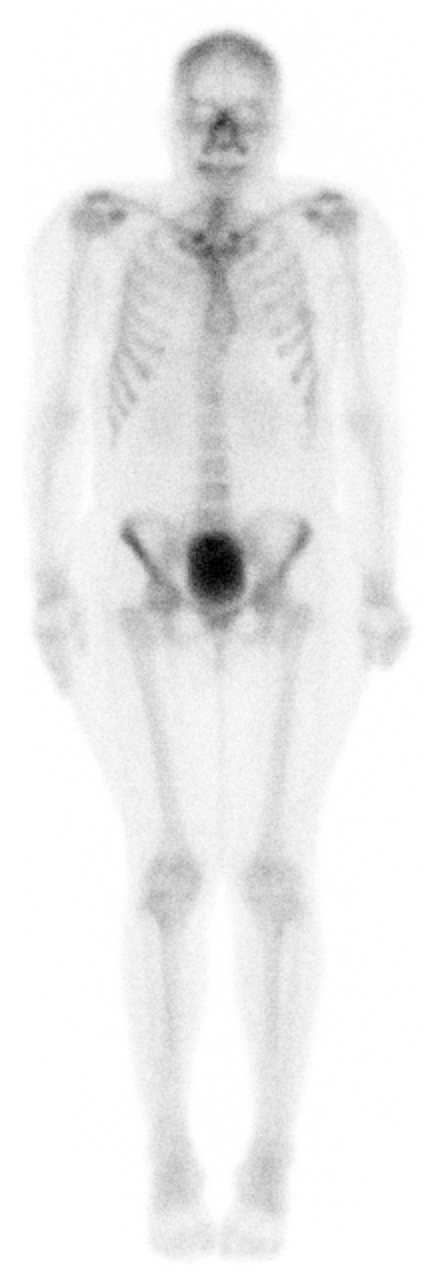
Anterior projection.
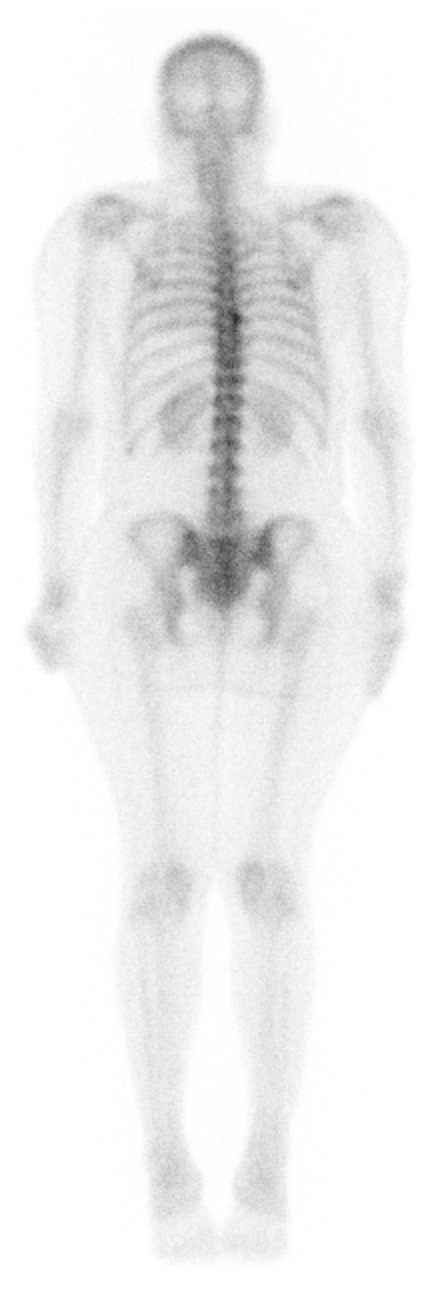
Posterior projection.
Planar whole-body bone scan, 99mTc-MDP.
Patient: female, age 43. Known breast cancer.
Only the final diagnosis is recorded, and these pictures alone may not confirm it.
Nuclear physician's diagnosis: no bone metastases.